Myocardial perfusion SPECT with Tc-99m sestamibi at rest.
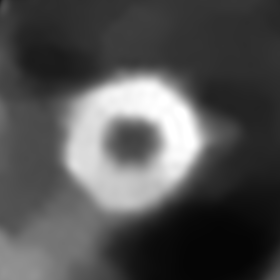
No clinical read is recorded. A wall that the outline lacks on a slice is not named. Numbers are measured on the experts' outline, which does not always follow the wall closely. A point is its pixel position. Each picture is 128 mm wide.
Short axis, apical third.
Anterior wall at (x: 134, y: 94), lateral wall at (x: 184, y: 139), inferior wall at (x: 133, y: 190) and septum at (x: 83, y: 140).
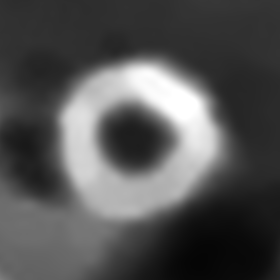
Mid-ventricular short-axis slice.
Anterior wall at (x: 143, y: 80), lateral wall at (x: 201, y: 138), inferior wall at (x: 142, y: 197) and septum at (x: 77, y: 138).
Mean counts as a share of the ventricle's peak: anterior wall 80%, lateral wall 74%, inferior wall 65% and septum 73%.
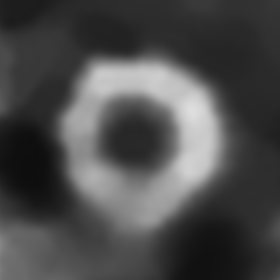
Basal short-axis slice.
Anterior wall at (x: 144, y: 77), lateral wall at (x: 202, y: 142), inferior wall at (x: 144, y: 207) and septum at (x: 78, y: 141).
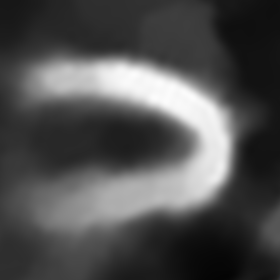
Vertical long-axis slice.
Anterior wall at (x: 131, y: 80), apex at (x: 214, y: 142) and inferior wall at (x: 131, y: 198).
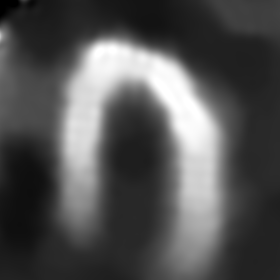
Horizontal long axis.
Apex at (x: 128, y: 61), lateral wall at (x: 201, y: 151) and septum at (x: 77, y: 151).